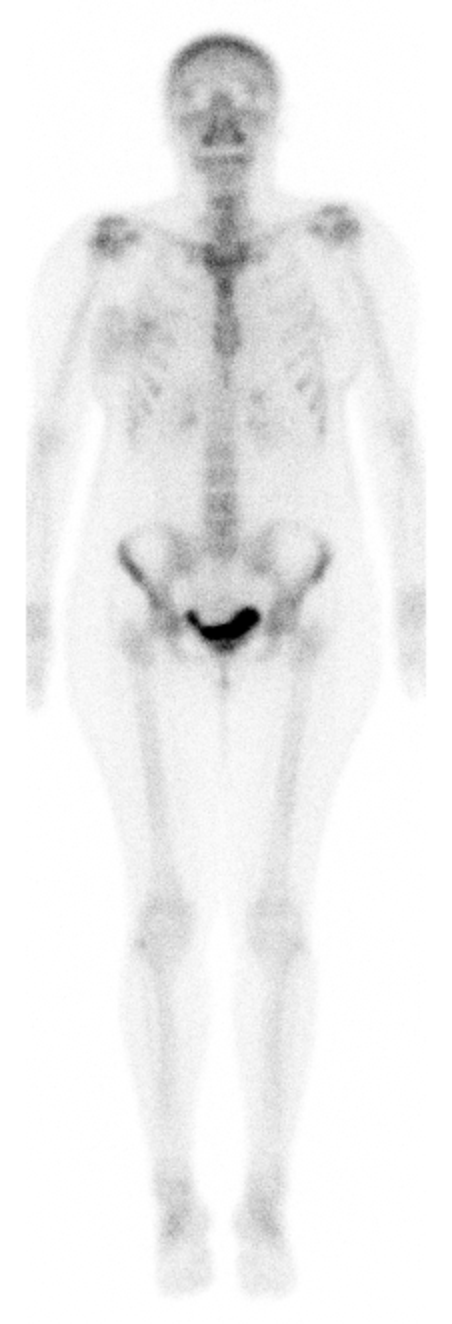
Anterior view.
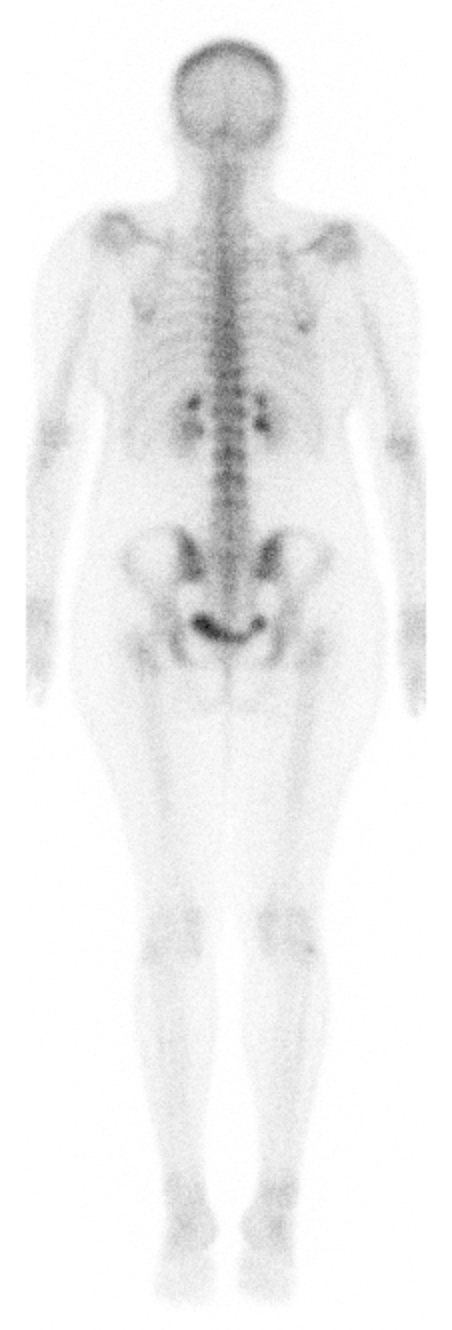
Posterior view.
Bone scintigraphy of the whole body.
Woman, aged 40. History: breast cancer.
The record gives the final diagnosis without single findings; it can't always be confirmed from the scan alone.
Conclusion: no bone metastases.